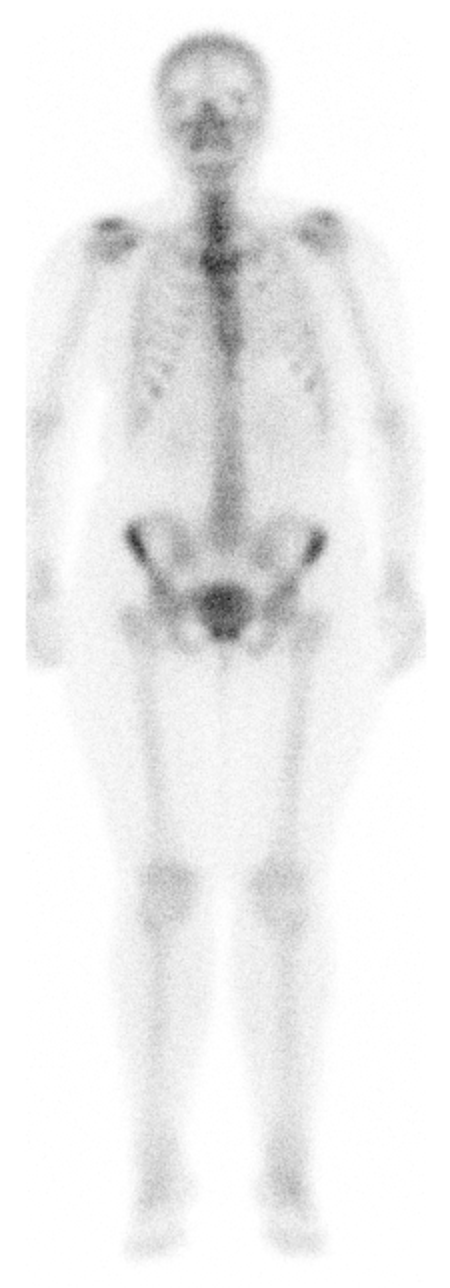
Anterior projection.
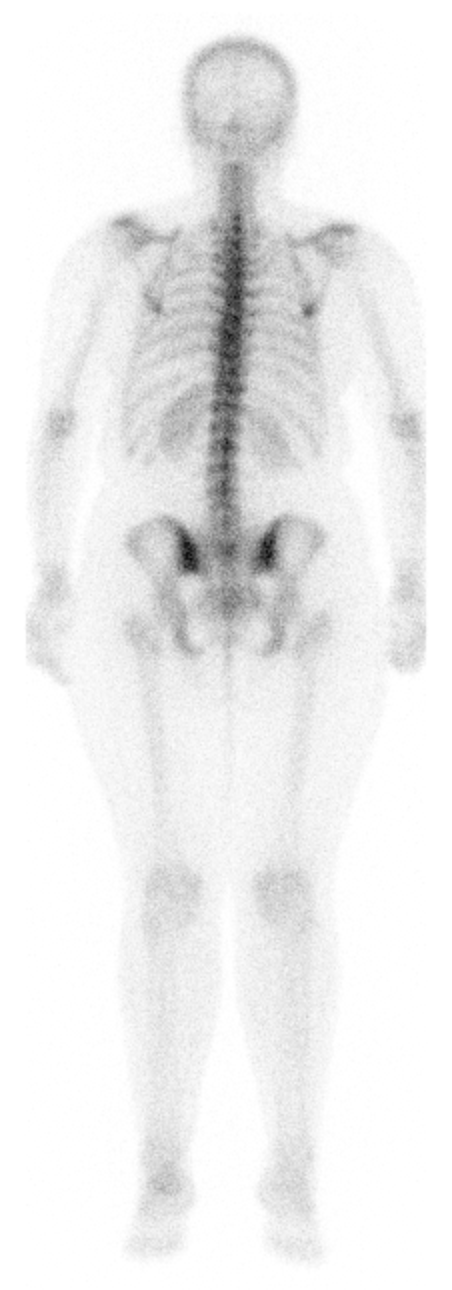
Posterior projection.
Planar whole-body bone scan, 99mTc-MDP.
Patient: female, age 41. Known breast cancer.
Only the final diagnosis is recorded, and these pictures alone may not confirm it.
Impression: no bone metastases.